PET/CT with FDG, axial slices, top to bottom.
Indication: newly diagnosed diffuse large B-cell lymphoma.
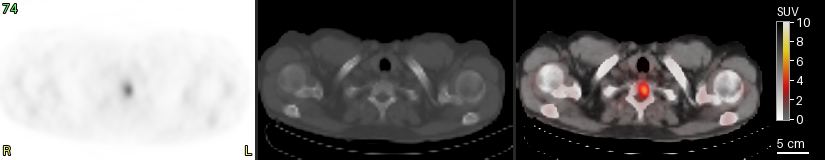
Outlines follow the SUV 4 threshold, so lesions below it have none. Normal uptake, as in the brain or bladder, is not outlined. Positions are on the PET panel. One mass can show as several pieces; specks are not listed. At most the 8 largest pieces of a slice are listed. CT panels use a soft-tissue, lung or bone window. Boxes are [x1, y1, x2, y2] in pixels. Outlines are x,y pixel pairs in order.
Slice 74, lower neck and thoracic inlet: tumour in bone, near the midline, box [125, 85, 132, 95], SUVmax 5.5.
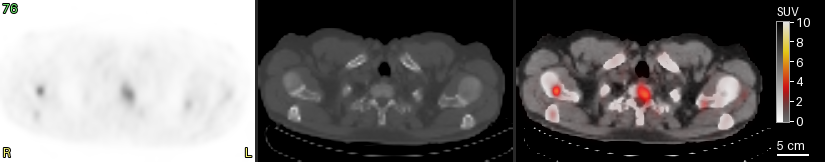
Slice 76, lower neck and thoracic inlet:
- In bone, on the right, box [38, 90, 43, 95], SUVmax 4.8
- In bone, near the midline, box [125, 92, 133, 97], SUVmax 4.5
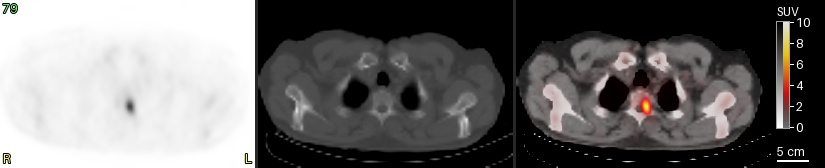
Slice 79, lower neck and thoracic inlet: tumour in bone, near the midline, box [125, 100, 135, 113], SUVmax 7.4.
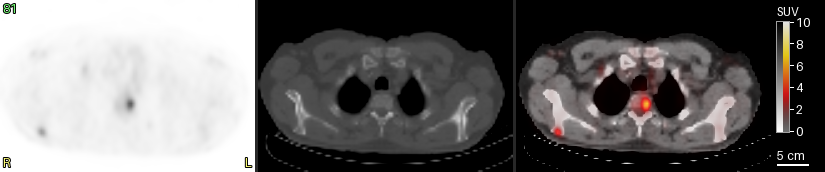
Slice 81, lower neck and thoracic inlet: tumour in bone, near the midline, box [127, 100, 133, 110], SUVmax 6.4.
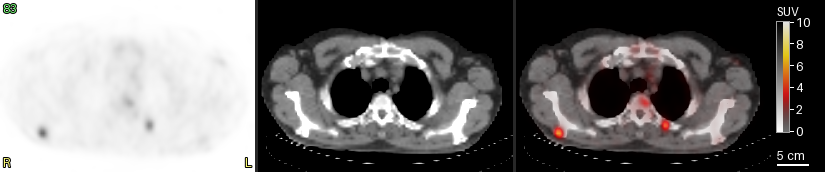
Slice 83, chest:
- In the axilla, on the right, box [40, 130, 45, 137], SUVmax 5.7
- In bone, on the left, box [147, 122, 152, 127], SUVmax 4.5
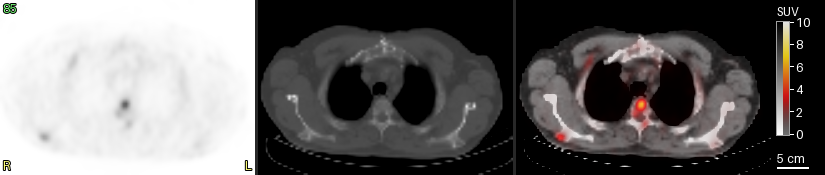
Slice 85, chest: tumour in bone, near the midline, box [122, 100, 130, 110], SUVmax 6.3.
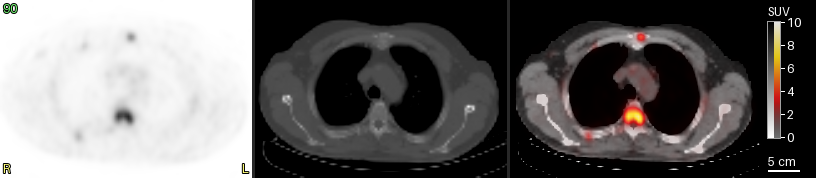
Slice 90, chest: tumour in bone, near the midline, box [115, 108, 134, 123], SUVmax 8.5.
On these slices: tumour from the thoracic inlet to the chest, mostly in bone, on both sides, SUVmax 8.5.